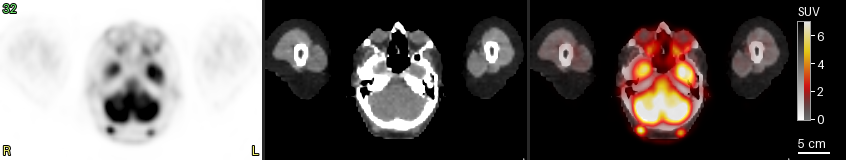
PET/CT with FDG, axial slices, top to bottom.
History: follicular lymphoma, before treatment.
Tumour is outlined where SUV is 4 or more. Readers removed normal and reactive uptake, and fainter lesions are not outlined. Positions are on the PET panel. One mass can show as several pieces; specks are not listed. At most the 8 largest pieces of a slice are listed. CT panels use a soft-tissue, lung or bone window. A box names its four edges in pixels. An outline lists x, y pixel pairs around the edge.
Slice 32, neck: tumour on the right, box left=107, top=127, right=115, bottom=135, SUVmax 7.0.
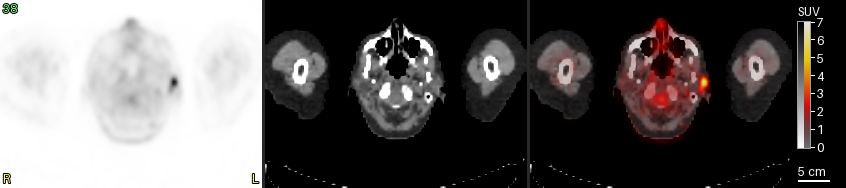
Slice 38, neck: tumour on the left, box left=172, top=78, right=177, bottom=85, SUVmax 6.4.
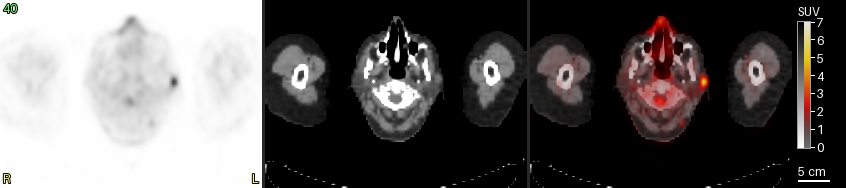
Slice 40, neck: tumour on the left, box left=172, top=80, right=177, bottom=85, SUVmax 5.4.
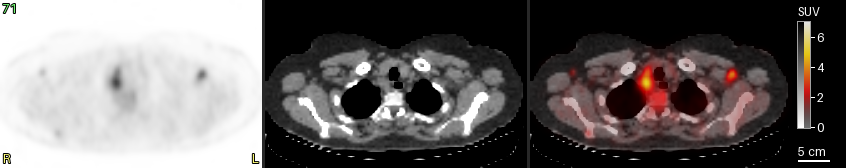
Slice 71, lower neck and thoracic inlet: tumour on the right, box left=112, top=78, right=120, bottom=88, SUVmax 5.2.
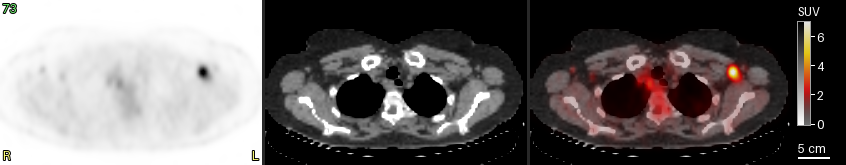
Slice 73, chest: tumour in the axilla, on the left, box left=200, top=67, right=207, bottom=78, SUVmax 7.8.
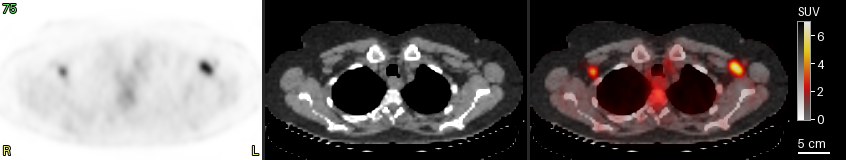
Slice 75, chest: tumour in the axilla, on the left, box left=200, top=62, right=212, bottom=75, SUVmax 6.4.
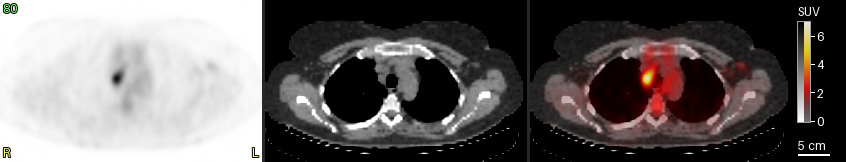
Slice 80, chest: tumour in the mediastinum, on the right, box left=112, top=72, right=122, bottom=85, SUVmax 6.9.
These slices show tumour from the neck to the chest, mostly in the axilla and the mediastinum, on both sides; the highest SUV on them is 7.8.